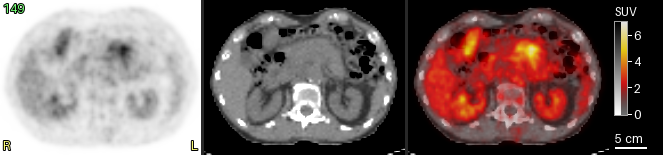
Axial 18F-FDG PET/CT slices; each shows PET in inverted grey, CT and fused PET/CT.
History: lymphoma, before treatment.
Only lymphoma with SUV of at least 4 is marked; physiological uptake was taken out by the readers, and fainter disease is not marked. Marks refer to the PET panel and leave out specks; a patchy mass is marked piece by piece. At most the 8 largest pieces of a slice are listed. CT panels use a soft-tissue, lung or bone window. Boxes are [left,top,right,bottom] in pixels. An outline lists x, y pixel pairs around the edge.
Slice 149, abdomen: tumour on the left, outline [122, 43, 119, 46, 110, 46, 110, 52, 118, 55, 125, 65, 125, 64, 126, 58, 130, 57, 128, 53, 130, 48], SUVmax 6.5.
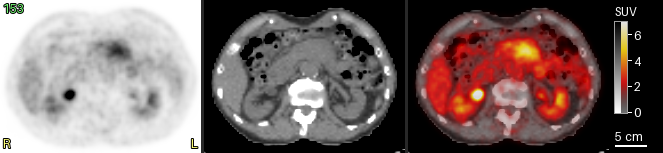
Slice 153, abdomen: tumour on the left, box [107,43,130,59], SUVmax 6.1.
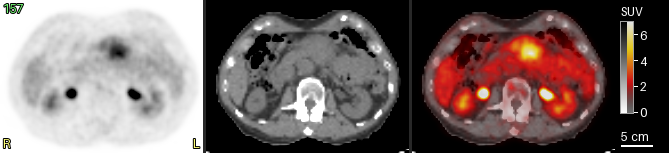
Slice 157, abdomen: tumour on the left, box [109,41,128,59], SUVmax 7.2.
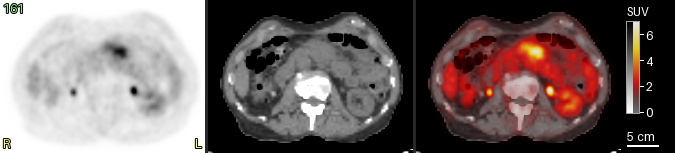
Slice 161, abdomen: tumour on the left, box [107,46,128,59], SUVmax 6.9.
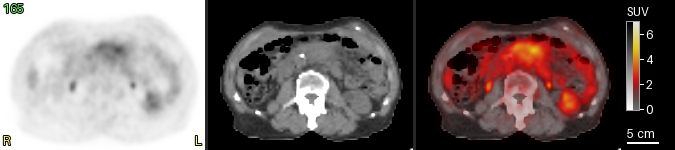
Slice 165, abdomen: tumour on the left, box [114,48,123,55], SUVmax 4.8.
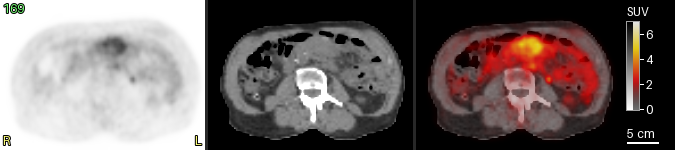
Slice 169, abdomen: tumour on the left, outline [107, 39, 102, 44, 103, 48, 111, 46, 115, 48, 117, 55, 125, 52, 127, 46, 121, 39], SUVmax 5.2.
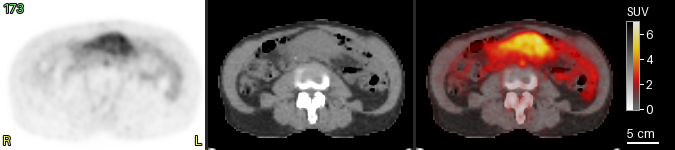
Slice 173, abdomen: tumour on both sides of the midline, outline [105, 34, 96, 41, 87, 43, 84, 47, 127, 57, 132, 52, 130, 42, 122, 34], SUVmax 6.4.
These slices show tumour at the level of the abdomen; the highest SUV on them is 7.2.
Tissue diagnosis: follicular lymphoma.